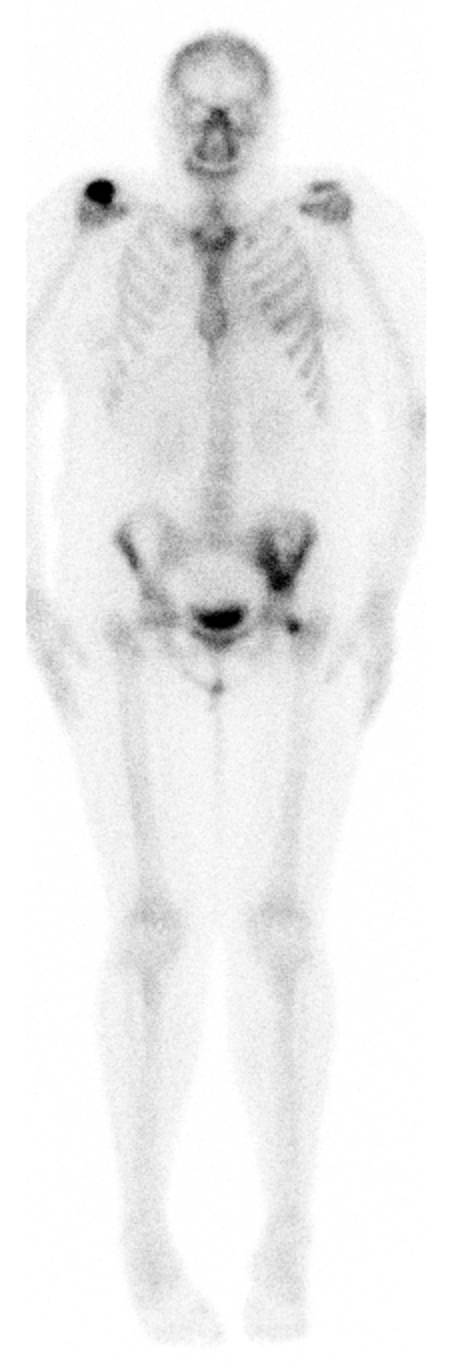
Anterior projection.
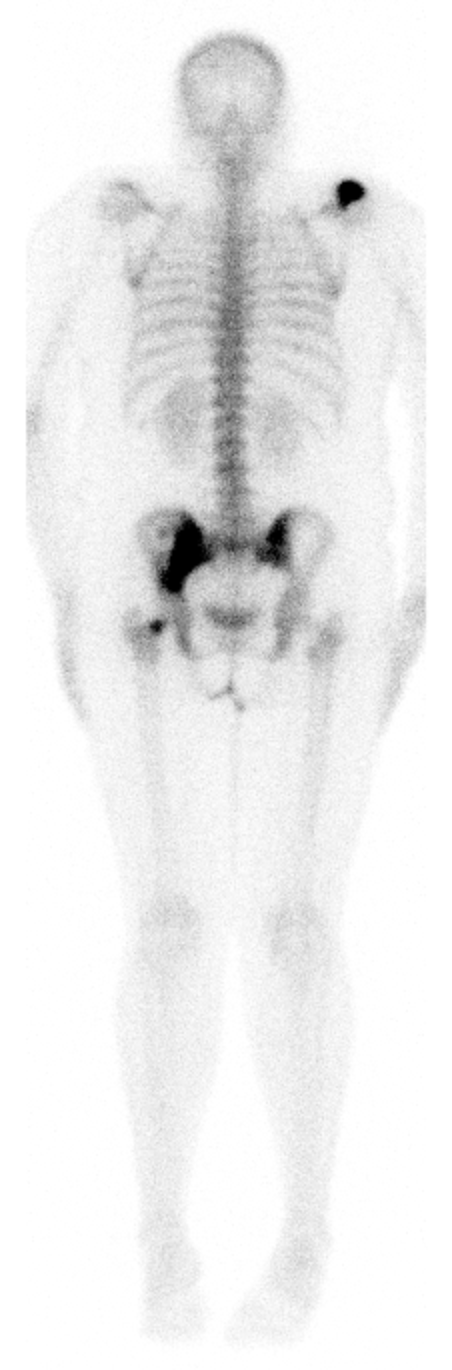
Posterior projection.
Whole-body bone scintigraphy with Tc-99m MDP.
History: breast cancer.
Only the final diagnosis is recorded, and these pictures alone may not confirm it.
Impression: bone metastases.